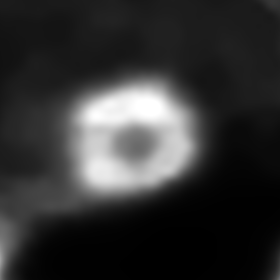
Cardiac SPECT, 99mTc-sestamibi at rest.
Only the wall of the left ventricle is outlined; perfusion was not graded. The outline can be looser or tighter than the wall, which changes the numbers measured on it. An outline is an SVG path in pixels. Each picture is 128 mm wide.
On short-axis slices the anterior wall is at the top and the septum on the left; the apex points right on the vertical and up on the horizontal long axis.
Apical short-axis slice.
Wall outline M153 73L194 103L199 152L188 172L175 184L163 185L149 194H130L120 202H95L72 192L64 136L65 109L80 90L97 89L114 80L143 79Z.
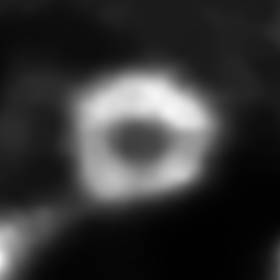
Short axis, mid-ventricle.
Wall outline M118 67H159L178 77L214 105L217 127L199 178L186 188L173 190L162 198L141 199L130 207H99L80 188L77 159L71 147L72 101L85 86Z; cavity M125 129H158L163 142L145 156L124 153L117 139Z.
Mean counts as a share of the ventricle's peak: anterior wall 69%, lateral wall 59%, inferior wall 51% and septum 55%.
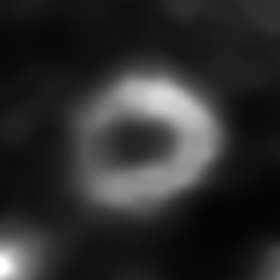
Short axis, basal third.
Wall outline M135 71L164 72L193 90L218 123L220 141L194 183L141 211H108L91 191L90 171L96 167L140 168L150 160L162 158L173 143L172 136L159 125L140 123L129 115L103 129L88 128L85 111L126 73Z.
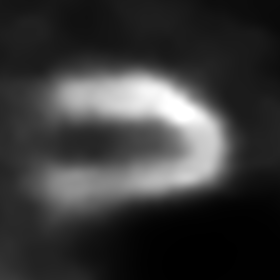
Vertical long axis.
Wall outline M136 66H149L174 79L186 80L211 98L232 132L227 171L219 186L211 190L165 194L151 202L116 201L107 208L85 212H59L47 204L38 183L39 177L53 165L69 162L81 169L122 165L134 155L158 152L164 144L154 126L119 128L111 122L83 124L68 117L54 118L48 111V86L63 74Z.
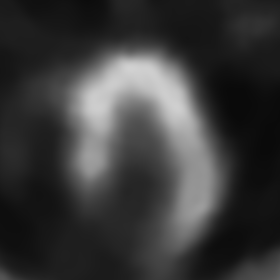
Horizontal long axis.
Wall outline M133 46L160 48L169 55L199 94L204 129L214 143L220 198L202 234L185 247L169 244L165 236L171 175L150 116L124 121L111 172L94 187L86 189L69 168L72 146L64 118L66 88L113 50Z.
Volume of the experts' 3D outline of the wall: 206 mL.